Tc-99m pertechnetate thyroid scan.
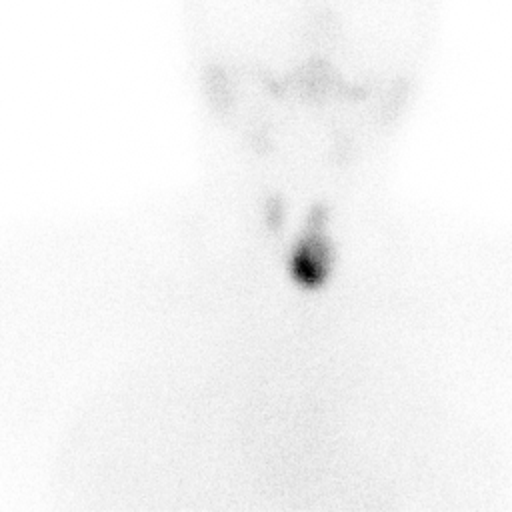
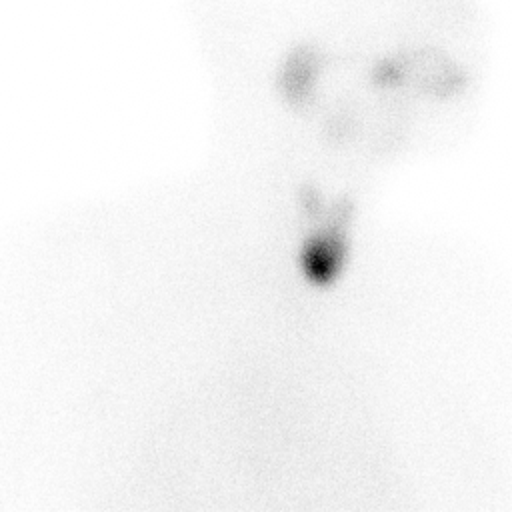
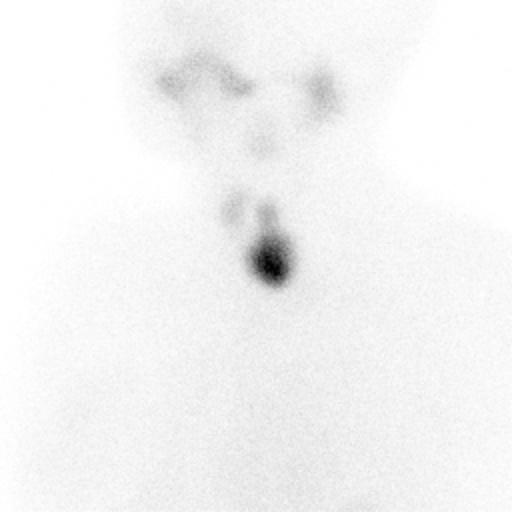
Anterior, right anterior oblique and left anterior oblique views.
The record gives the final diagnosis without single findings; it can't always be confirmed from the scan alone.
Diagnosis: nodular goiter.